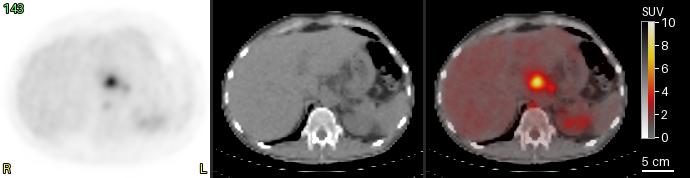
Axial 18F-FDG PET/CT slices; each shows PET in inverted grey, CT and fused PET/CT.
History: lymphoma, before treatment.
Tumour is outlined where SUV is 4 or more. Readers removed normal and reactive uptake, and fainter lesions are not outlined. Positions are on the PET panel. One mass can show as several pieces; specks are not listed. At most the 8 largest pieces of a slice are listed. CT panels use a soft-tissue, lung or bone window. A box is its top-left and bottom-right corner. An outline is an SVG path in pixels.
Slice 143, abdomen: tumour near the midline, box (103, 75), (120, 88), SUVmax 9.2.
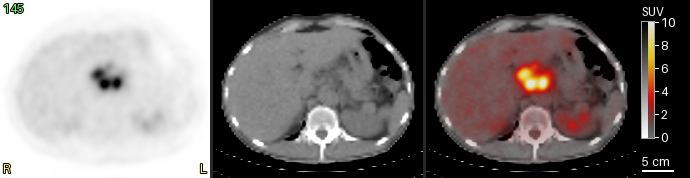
Slice 145, abdomen: tumour near the midline, outline M109 64L106 68H95L90 73L103 94L107 90H120L125 85V78L122 75L110 74Z, SUVmax 12.4.
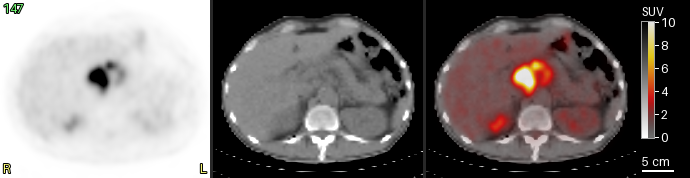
Slice 147, abdomen: tumour on both sides of the midline, outline M108 60L104 65H96L87 74L88 83L101 93L108 92L110 74L114 70L117 71L118 81L125 77V71L120 69L117 63Z, SUVmax 15.3.
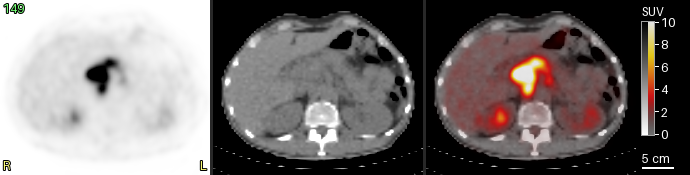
Slice 149, abdomen: tumour near the midline, outline M106 57L85 71V79L95 87L98 95H104L108 91L110 72L116 70L120 73V61L114 57Z, SUVmax 15.6.
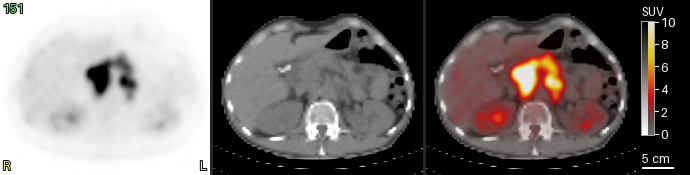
Slice 151, abdomen: tumour on both sides of the midline, outline M118 55L106 57L85 71V79L92 86L96 98H101L113 84L114 68L120 72L117 84L127 94L128 100L138 89L133 76V66L124 55Z, SUVmax 16.0.
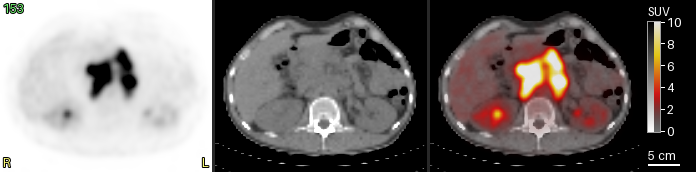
Slice 153, abdomen: tumour on both sides of the midline, outline M120 48L111 57H106L99 62L87 63L85 74L92 81L90 97L93 101L116 80L120 84L125 97H132L137 89L135 66L127 50Z, SUVmax 16.6.
These slices show tumour at the level of the abdomen; the highest SUV on them is 16.6.
Tissue diagnosis: DLBCL (diffuse large B-cell lymphoma).